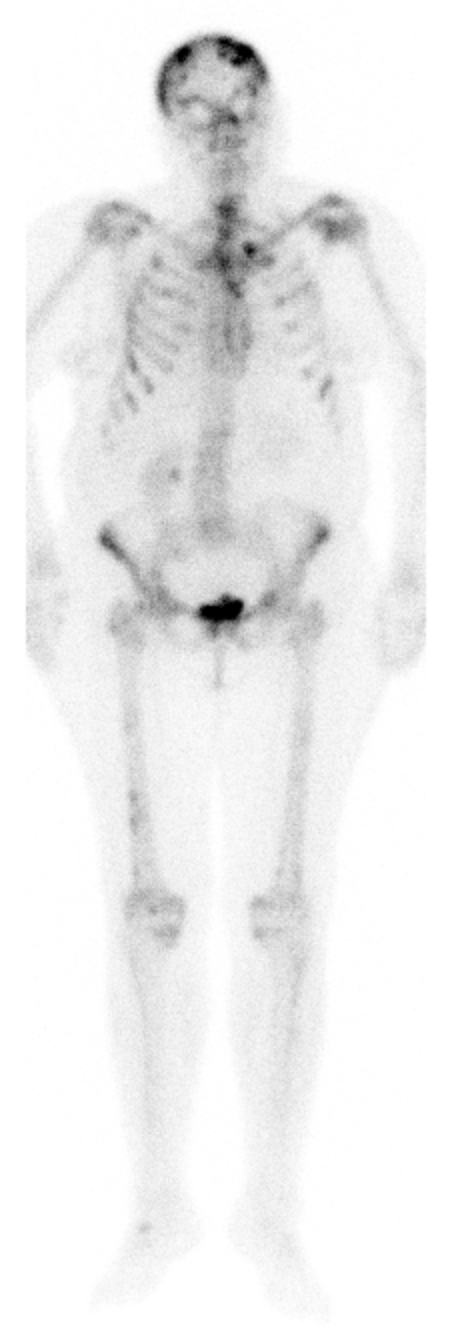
Anterior view.
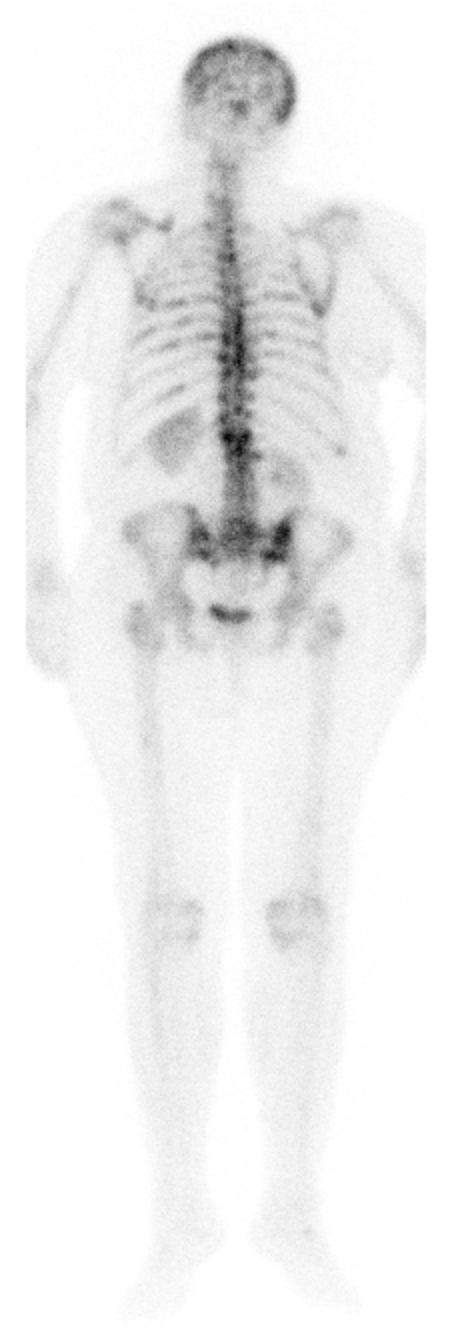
Posterior view.
Planar whole-body bone scan, 99mTc-MDP.
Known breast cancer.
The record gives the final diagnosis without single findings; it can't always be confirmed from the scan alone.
Final read: bone metastases.